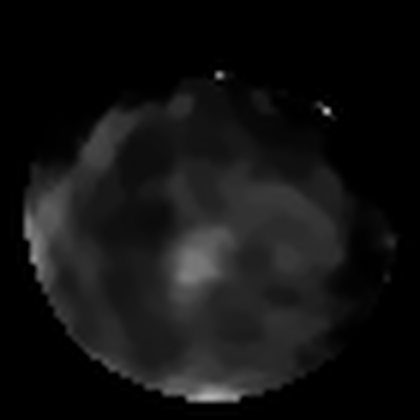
Myocardial perfusion SPECT with Tc-99m sestamibi at rest.
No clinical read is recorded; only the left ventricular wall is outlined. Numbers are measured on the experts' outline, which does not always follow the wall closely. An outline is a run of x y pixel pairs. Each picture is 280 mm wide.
The front of the chest is at the top and the patient's left on the right.
Transaxial slice 1 of 8, from the top down, 12 mm apart.
Wall outline 195 228 226 230 227 236 221 243 221 277 206 287 178 287 168 267.
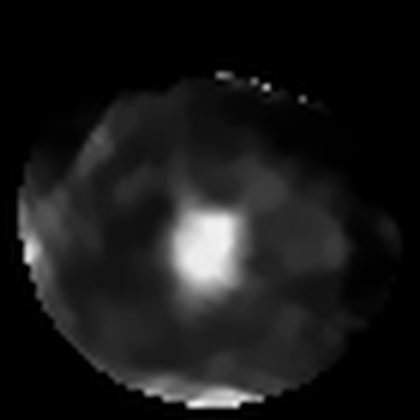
Slice 2.
Wall outline 184 204 236 204 251 214 251 260 245 267 245 284 212 305 186 303 174 284 174 273 162 260 162 237.
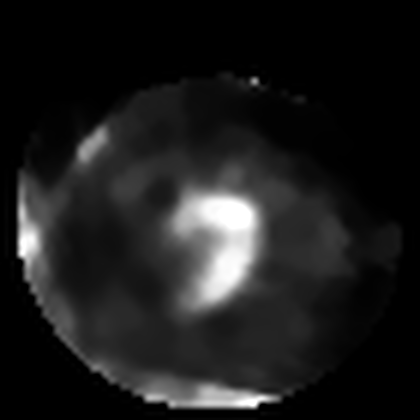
Slice 3.
Wall outline 189 186 248 186 262 194 263 206 269 213 269 248 257 261 251 284 239 297 212 311 181 309 180 279 186 272 186 255 162 236 162 219 168 207.
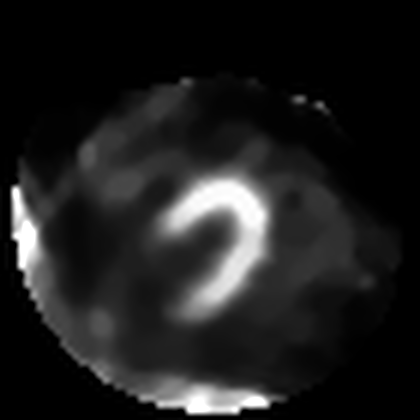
Slice 4.
Wall outline 201 168 242 168 257 176 275 195 275 230 269 237 269 260 255 281 224 311 200 323 189 323 175 315 174 303 226 245 228 231 218 221 207 221 182 239 160 239 156 235 156 213 178 191 182 180.
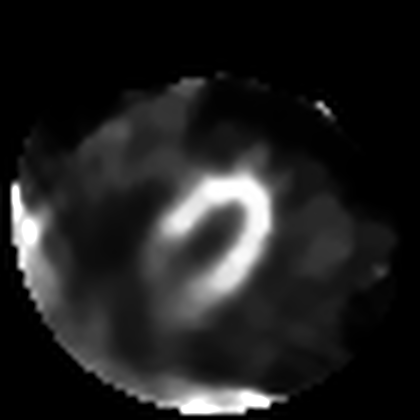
Slice 5.
Wall outline 195 168 257 170 275 189 275 236 269 243 268 261 253 270 249 281 233 297 213 305 194 323 183 323 168 308 174 291 234 236 233 212 219 209 199 228 196 237 186 241 161 267 151 267 150 231 174 200 182 180.
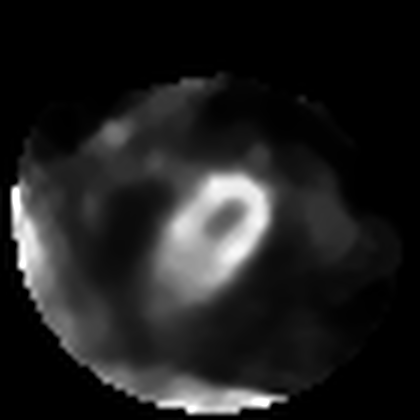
Slice 6.
Wall outline 201 168 248 168 263 176 275 189 275 224 261 251 241 270 237 280 194 305 171 305 150 272 150 255 156 248 156 231 174 206 187 176.
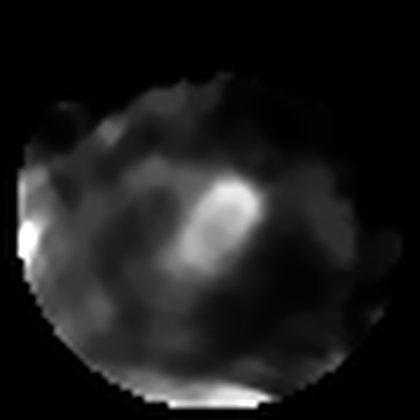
Slice 7.
Wall outline 219 168 242 174 261 192 263 218 221 273 206 281 171 281 156 266 156 255 168 242 169 230 179 225 180 213 198 188 199 176.
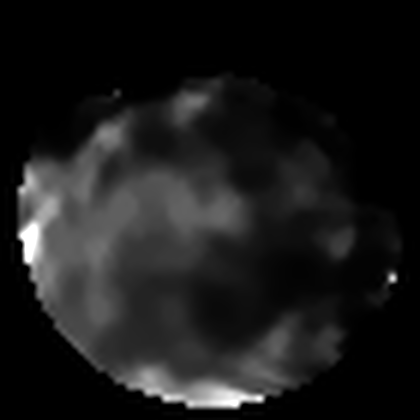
Slice 8.
Wall outline 208 192 236 192 243 198 245 206 237 226 199 225 198 207.
Outlined in 3D, the left ventricular wall measures 343 mL.